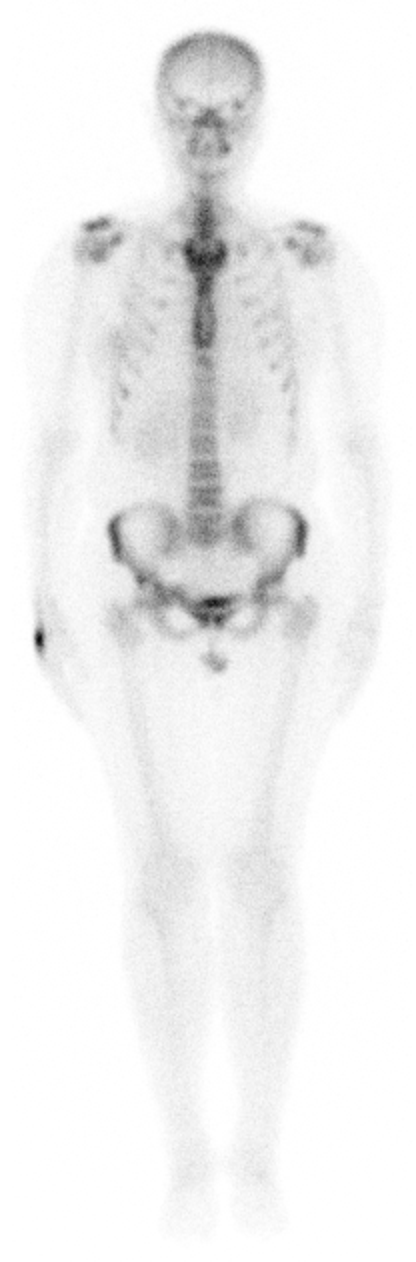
Anterior view.
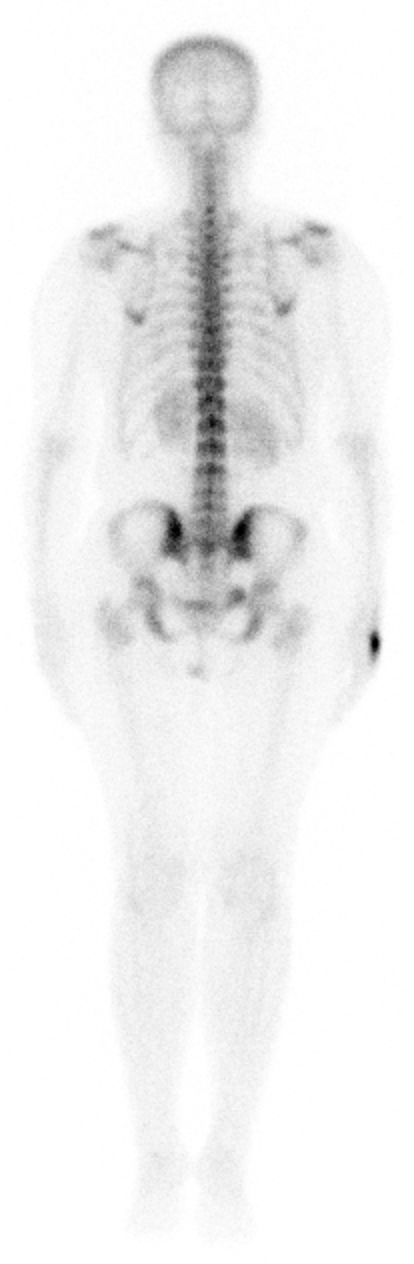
Posterior view.
Whole-body bone scintigraphy with Tc-99m MDP.
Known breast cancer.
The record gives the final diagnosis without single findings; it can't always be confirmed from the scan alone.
Conclusion: no bone metastases.